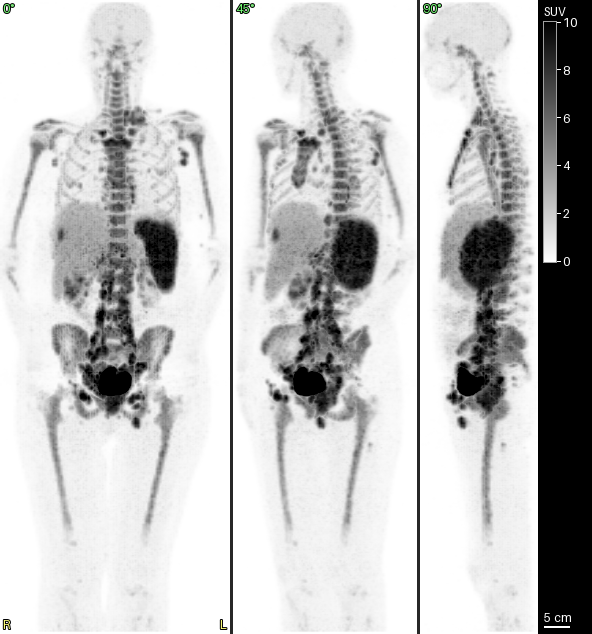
FDG PET, maximum-intensity projections from the front and turned by the angles shown, black at SUV 10.
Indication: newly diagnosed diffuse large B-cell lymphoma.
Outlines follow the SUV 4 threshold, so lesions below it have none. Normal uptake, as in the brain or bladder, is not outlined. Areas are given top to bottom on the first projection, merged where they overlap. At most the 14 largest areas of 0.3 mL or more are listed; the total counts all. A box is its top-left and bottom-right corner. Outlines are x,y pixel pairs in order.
1. Outline [138,107,130,112,123,111,124,127,129,123,131,126,147,125,145,115]: at the level of the lower neck and thoracic inlet, on the left, 12 mL, SUVmax 8.1.
2. Box (181, 151), (189, 166): in the axilla, on the left, 3.1 mL, SUVmax 7.9.
3. Box (57, 226), (66, 244): in the liver, 7.3 mL, SUVmax 8.3.
4. Outline [124,244,130,246,128,254,136,264,130,278,134,290,128,294,130,318,134,320,130,326,136,342,136,362,148,362,148,370,140,378,134,378,134,386,126,398,128,400,132,394,142,390,144,402,128,400,118,414,108,416,104,402,82,382,82,372,78,364,90,362,86,358,86,352,90,348,90,336,96,330,96,310,102,306,102,282,96,260,94,258,102,256,100,250,108,252,118,248,116,252,122,252]: from the abdomen to the pelvis, on both sides of the midline, 474 mL, SUVmax 14.5.
5. Outline [68,380,74,386,74,390,71,392,74,396,85,403,93,401,85,390,79,390,78,392,77,384,69,380]: in the groin or lower iliac region, on the right, 9.0 mL, SUVmax 11.8.
6. Box (131, 416), (140, 429): in the groin or lower iliac region, on the left, 3.9 mL, SUVmax 9.6.
TMTV 509 mL, highest SUV 14.5. Readers' values ranged from 546 mL to 1,223 mL. Diffuse uptake in the spleen. Readers differed on counting it; the agreed volume leaves it out. There is also much bone marrow uptake. Tumour above and below the diaphragm.